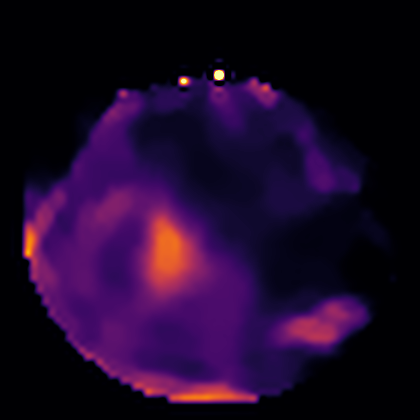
Cardiac SPECT, 99mTc-sestamibi.
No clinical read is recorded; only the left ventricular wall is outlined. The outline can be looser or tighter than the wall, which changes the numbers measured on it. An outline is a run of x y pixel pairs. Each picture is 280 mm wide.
The front of the chest is at the top and the patient's left on the right.
Transaxial slice 1 of 6, from the top down, 12 mm apart.
Wall outline 163 218 183 234 185 248 191 255 181 275 159 275 150 266 150 237.
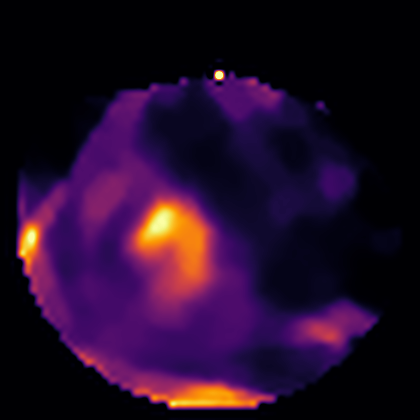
Slice 2.
Wall outline 159 198 176 198 188 204 209 225 209 278 194 293 188 292 184 283 175 291 172 270 164 263 140 262 132 248 132 231.
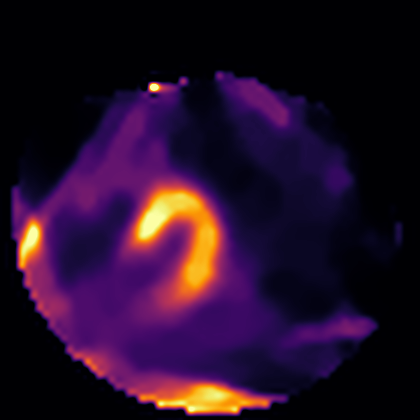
Slice 3.
Wall outline 153 186 188 186 200 192 221 225 221 260 215 267 215 278 188 299 174 295 174 273 186 260 185 230 171 227 159 244 148 249 132 241 138 207.
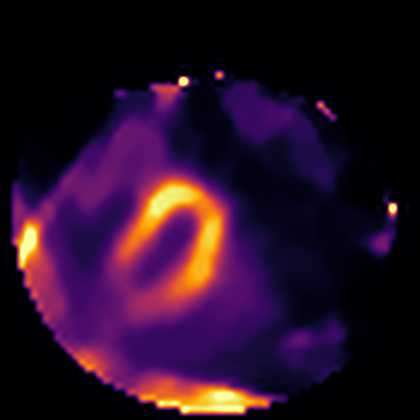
Slice 4.
Wall outline 154 180 194 180 221 207 221 260 215 267 215 278 200 293 189 293 182 299 170 298 164 283 186 265 192 237 198 230 198 219 191 211 174 211 159 233 134 257 120 253 120 237 150 194.
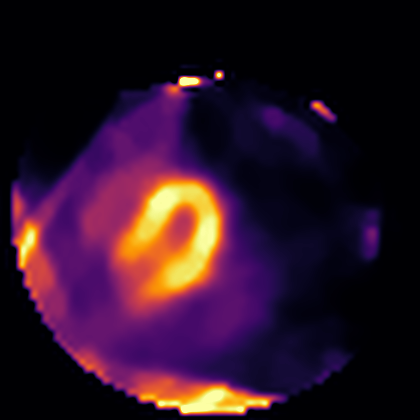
Slice 5.
Wall outline 159 174 188 174 213 186 221 201 221 254 213 269 194 287 170 299 142 305 132 290 131 272 120 265 120 237 138 212 138 201; cavity 181 212 191 219 191 230 182 239 172 239 168 231.
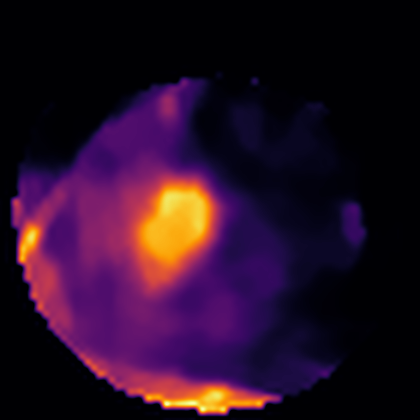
Slice 6.
Wall outline 165 174 182 174 207 186 215 201 215 236 201 257 173 285 153 287 134 269 122 247 130 244 132 219 150 194 151 182.
Outlined in 3D, the left ventricular wall measures 198 mL.